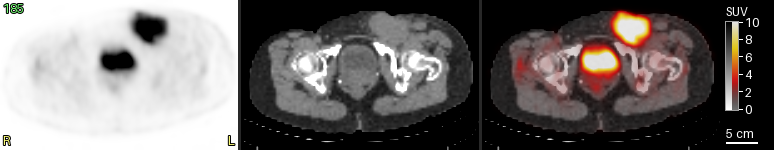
Axial 18F-FDG PET/CT slices; each shows PET in inverted grey, CT and fused PET/CT.
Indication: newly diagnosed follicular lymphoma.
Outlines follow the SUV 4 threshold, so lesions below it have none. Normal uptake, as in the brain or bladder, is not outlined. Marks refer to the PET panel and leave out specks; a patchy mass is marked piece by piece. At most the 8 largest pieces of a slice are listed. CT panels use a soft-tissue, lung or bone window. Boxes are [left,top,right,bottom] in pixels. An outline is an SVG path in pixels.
Slice 185, pelvis: tumour in the groin or lower iliac region, on the left, outline M135 13L130 21V29L136 38L146 45H157L168 34V21L165 18Z, SUVmax 12.2.
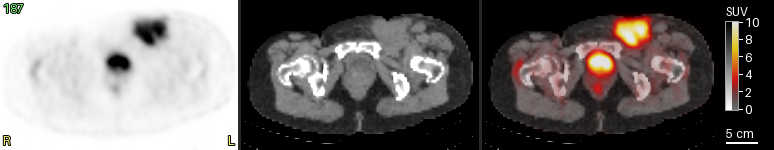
Slice 187, pelvis: tumour in the groin or lower iliac region, on the left, outline M138 20L133 25V35L143 45L154 48L168 37V26L165 20Z, SUVmax 11.2.
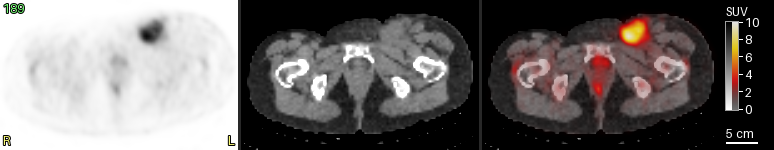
Slice 189, pelvis: tumour in the groin or lower iliac region, on the left, outline M153 20L149 25L138 30L140 39L148 45H155L163 37V23Z, SUVmax 9.7.
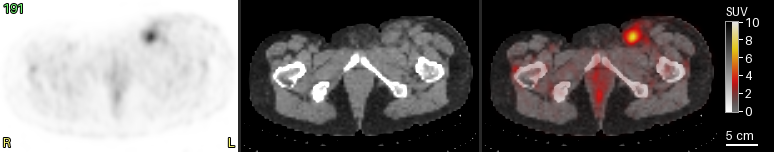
Slice 191, pelvis: tumour in the groin or lower iliac region, on the left, box [145,30,158,42], SUVmax 7.7.
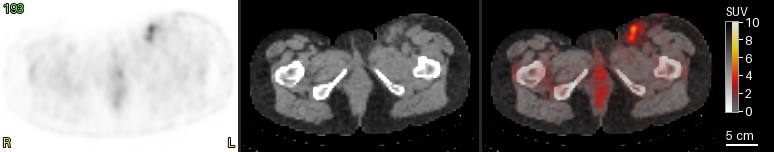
Slice 193, pelvis: tumour in the groin or lower iliac region, on the left, box [148,25,155,40], SUVmax 6.3.
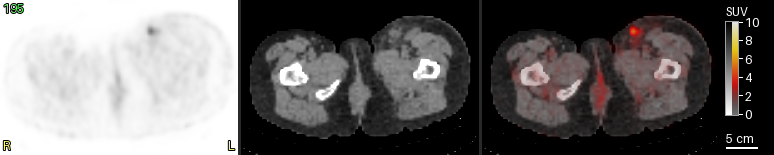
Slice 195, thighs: tumour in the groin or lower iliac region, on the left, box [148,28,153,35], SUVmax 5.4.
On these slices: tumour from the pelvis to the thighs, in the groin or lower iliac region, on the left, SUVmax 12.2.